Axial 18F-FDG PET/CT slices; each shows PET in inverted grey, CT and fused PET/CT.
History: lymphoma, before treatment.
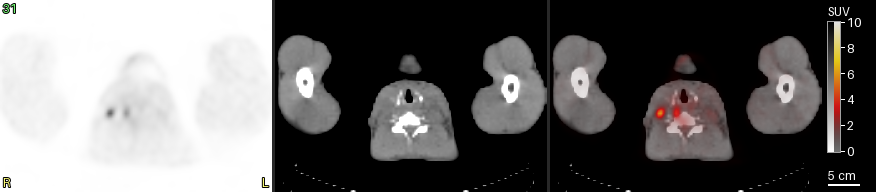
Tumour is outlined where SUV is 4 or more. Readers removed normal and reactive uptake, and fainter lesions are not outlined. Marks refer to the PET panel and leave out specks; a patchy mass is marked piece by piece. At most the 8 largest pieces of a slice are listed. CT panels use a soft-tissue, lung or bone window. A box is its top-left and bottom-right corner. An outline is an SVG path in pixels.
Slice 31, neck: tumour on the right, box (107, 110), (112, 117), SUVmax 6.1.
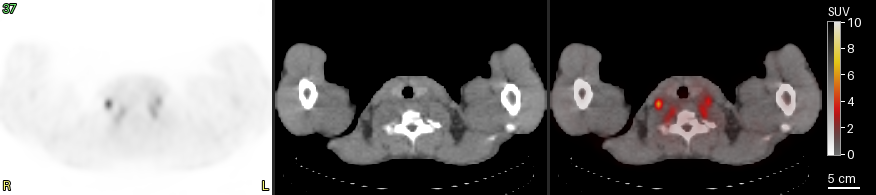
Slice 37, lower neck and thoracic inlet: tumour on the right, box (105, 100), (112, 107), SUVmax 6.4.
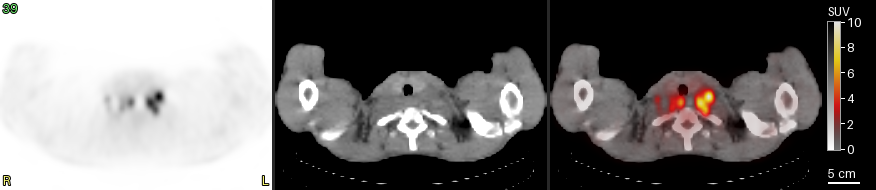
Slice 39, lower neck and thoracic inlet:
- Near the midline, box (127, 98), (135, 107), SUVmax 6.0
- On the left, outline M158 90L153 95H148L145 100L147 107L155 115L160 112V104L165 99L162 90Z, SUVmax 10.3
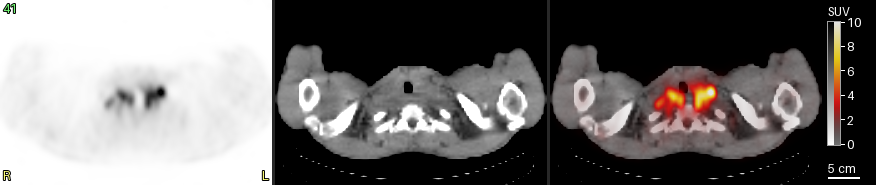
Slice 41, lower neck and thoracic inlet:
- On the right, box (107, 100), (115, 107), SUVmax 5.3
- On the right, box (117, 90), (135, 107), SUVmax 8.3
- On the left, outline M151 85L145 88V110L157 105L167 95L162 85L153 87Z, SUVmax 11.9
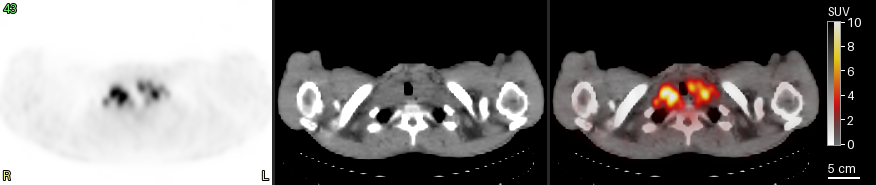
Slice 43, lower neck and thoracic inlet:
- On the right, outline M113 85L110 88V96L102 102L109 105L111 100H113L119 108L126 103L132 105L130 93L119 85Z, SUVmax 11.4
- On the left, outline M140 80L137 83V89L141 93L147 94V102L159 100L160 94L165 92L163 87H156L151 82Z, SUVmax 9.5
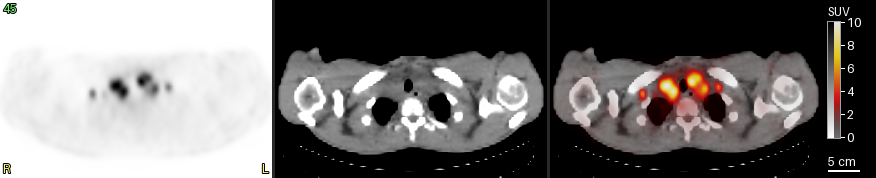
Slice 45, lower neck and thoracic inlet:
- On the right, box (90, 90), (95, 98), SUVmax 5.4
- On the right, box (110, 78), (130, 100), SUVmax 10.5
- On the left, box (137, 73), (159, 95), SUVmax 10.4
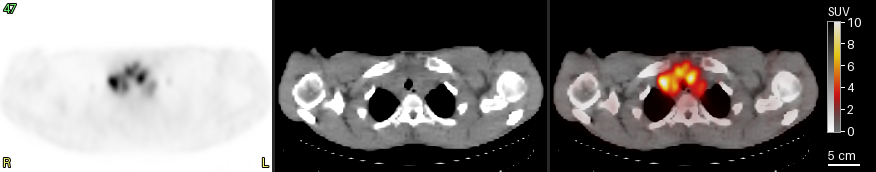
Slice 47, lower neck and thoracic inlet:
- Mainly on the right, crossing the midline, outline M136 62L131 67L128 65L121 72L107 78V84L113 92H127L130 89L129 80H133L138 85L145 84L147 70H142L140 63Z, SUVmax 10.9
- On the left, box (150, 85), (154, 92), SUVmax 4.3
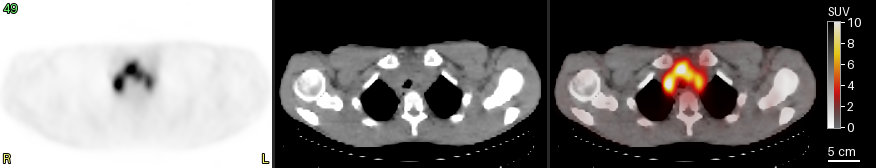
Slice 49, chest: tumour in the mediastinum, on both sides of the midline, outline M131 60L125 63V66L112 79V87L116 93L125 92V84L129 78L136 83H141L145 90H152L155 84L152 73L142 68L137 60Z, SUVmax 12.4.
These slices show tumour from the neck to the chest, partly in the mediastinum, on both sides; the highest SUV on them is 12.4.
Histology: diffuse large B-cell lymphoma.